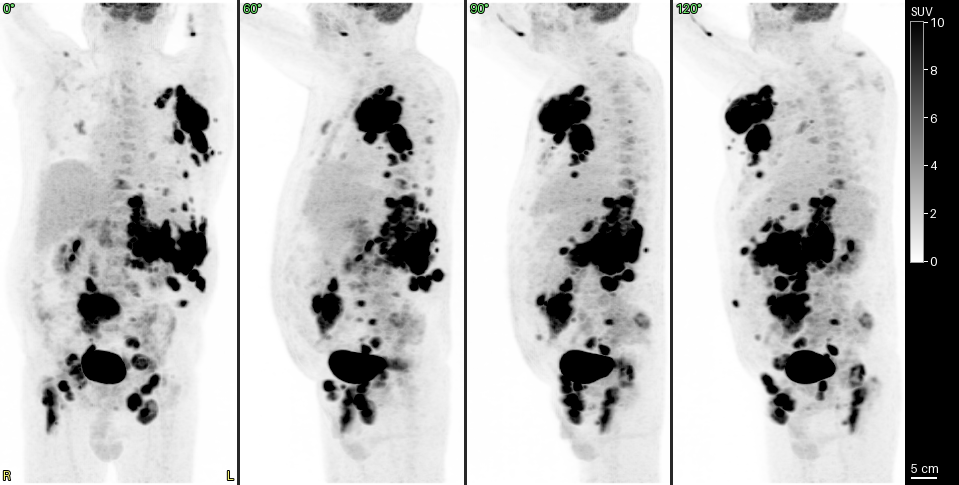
18F-FDG PET projections (MIP), front view first, scale to SUV 10.
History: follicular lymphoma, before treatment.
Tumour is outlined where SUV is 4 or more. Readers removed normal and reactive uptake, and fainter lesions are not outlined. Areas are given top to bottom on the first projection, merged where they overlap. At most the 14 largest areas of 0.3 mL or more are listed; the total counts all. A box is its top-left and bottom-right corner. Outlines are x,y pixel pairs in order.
1. Outline [179,84,174,88,167,87,157,98,154,106,162,110,167,106,172,96,175,96,177,101,173,105,173,109,177,120,173,122,173,141,183,145,185,144,185,135,188,134,189,138,187,140,191,145,191,148,203,157,203,162,209,162,209,158,215,153,213,150,209,153,207,151,209,144,203,132,209,127,209,114,203,105,187,92,183,84]: in the axilla, on the left, 361 mL, SUVmax 23.9.
2. Box (191, 153), (201, 167): from the chest to the diaphragm, on the left, 4.9 mL, SUVmax 16.8.
3. Box (114, 178), (130, 190): in bone, at the level of the diaphragm, near the midline, 6.2 mL, SUVmax 8.7.
4. Outline [140,193,129,196,126,200,129,207,125,209,125,210,132,213,130,221,124,228,127,239,117,238,116,243,114,243,110,235,112,230,109,227,112,221,108,217,100,221,100,246,110,249,119,243,127,249,129,252,124,257,124,267,132,270,152,273,153,263,161,261,170,264,173,273,186,276,189,282,195,283,195,288,204,294,205,278,197,269,209,253,205,239,207,219,201,215,201,222,198,225,195,219,191,219,191,228,187,231,173,220,172,221,177,228,177,236,174,237,170,220,165,219,158,226,146,217,146,201]: from the diaphragm to the abdomen, mainly on the left, crossing the midline, 741 mL, SUVmax 23.9.
5. Box (85, 219), (98, 228): at the level of the abdomen, on the right, 3.7 mL, SUVmax 5.9.
6. Outline [90,262,89,274,90,275,82,278,85,282,85,290,76,293,79,297,77,299,77,313,81,318,79,325,81,331,86,335,94,336,98,339,103,337,98,332,100,324,118,318,122,313,122,306,116,299,116,294,110,291,102,292,100,290,98,284,92,278,93,276,97,279,98,271,96,269,96,263]: from the abdomen to the pelvis, mainly on the right, crossing the midline, 246 mL, SUVmax 23.3.
7. Box (165, 276), (181, 291): at the level of the abdomen, on the left, 14 mL, SUVmax 17.7.
8. Box (124, 282), (138, 293): at the level of the abdomen, on the left, 4.2 mL, SUVmax 6.5.
9. Box (126, 336), (140, 350): at the level of the pelvis, on the left, 9.5 mL, SUVmax 13.8.
10. Outline [134,354,128,363,137,371,154,372,157,368,153,359,144,354]: at the level of the pelvis, on the left, 41 mL, SUVmax 11.4.
11. Outline [69,363,69,368,63,369,63,372,66,372,67,375,73,378,78,389,84,388,87,385,87,378,83,366,79,363]: in bone, at the level of the pelvis, on the right, 24 mL, SUVmax 13.1.
12. Outline [153,373,144,385,140,386,139,390,136,389,126,398,126,406,132,412,138,412,136,420,143,425,153,421,159,412,155,401,152,399,146,402,142,399,143,396,151,394,161,382,161,376,158,373]: in the groin or lower iliac region, on the left, 80 mL, SUVmax 17.9.
13. Box (57, 379), (73, 401): in the groin or lower iliac region, on the right, 13 mL, SUVmax 18.3.
14. Outline [48,385,43,390,43,405,47,408,47,433,57,424,59,417,57,416,57,406,59,403,57,399,59,396,55,387]: from the pelvis to the thighs, on the right, 40 mL, SUVmax 12.6.
Total metabolic tumour volume: 1,600 mL. SUVmax 23.9. Tumour above and below the diaphragm.